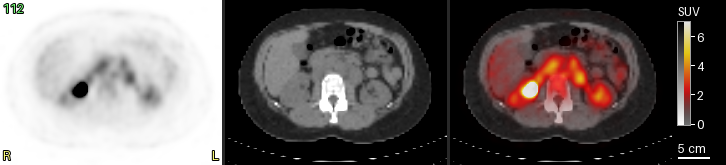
Axial 18F-FDG PET/CT slices; each shows PET in inverted grey, CT and fused PET/CT.
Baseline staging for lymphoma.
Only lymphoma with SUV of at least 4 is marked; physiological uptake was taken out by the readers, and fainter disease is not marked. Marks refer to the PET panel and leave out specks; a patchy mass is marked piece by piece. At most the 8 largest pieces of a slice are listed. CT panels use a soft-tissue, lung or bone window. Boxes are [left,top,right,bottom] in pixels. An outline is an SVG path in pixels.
Slice 112, abdomen: tumour near the midline, box [97,62,107,70], SUVmax 4.4; on the left, box [127,72,135,83], SUVmax 4.9.
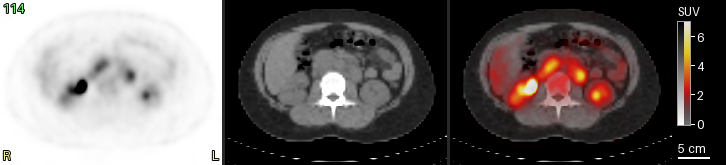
Slice 114, abdomen: tumour on the right, box [95,62,107,73], SUVmax 5.0; on the left, box [127,70,135,80], SUVmax 5.9.
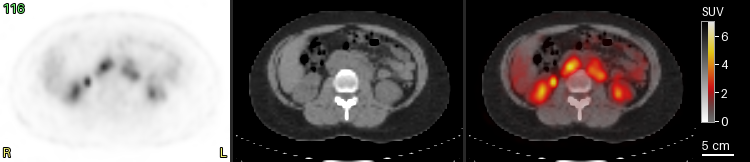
Slice 116, abdomen: tumour on the right, box [100,62,110,70], SUVmax 5.7.
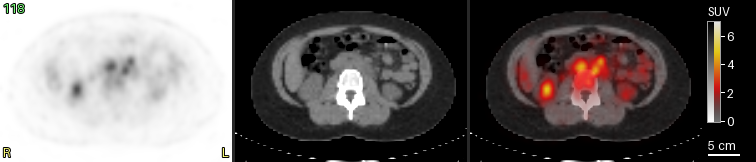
Slice 118, abdomen: tumour near the midline, box [107,65,114,70], SUVmax 4.6; on the left, box [123,68,127,72], SUVmax 4.5.
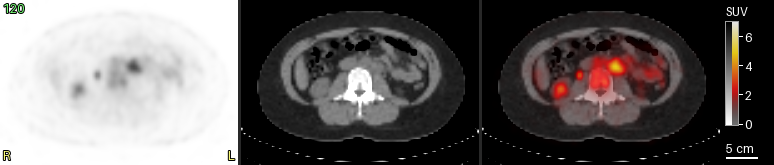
Slice 120, abdomen: tumour on the left, box [128,62,138,70], SUVmax 5.0.
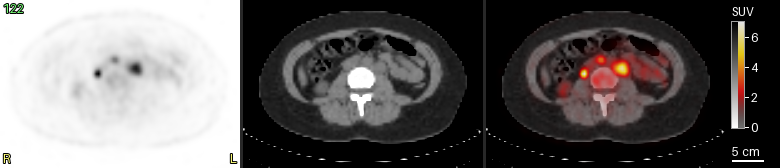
Slice 122, abdomen: tumour on the left, box [130,63,140,75], SUVmax 6.4.
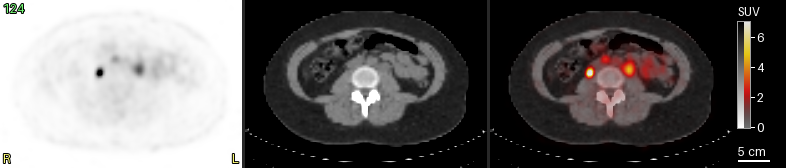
Slice 124, abdomen: tumour on the left, box [137,68,142,73], SUVmax 4.7.
On these slices: tumour at the level of the abdomen, on both sides, SUVmax 6.4.
Tissue diagnosis: Hodgkin lymphoma.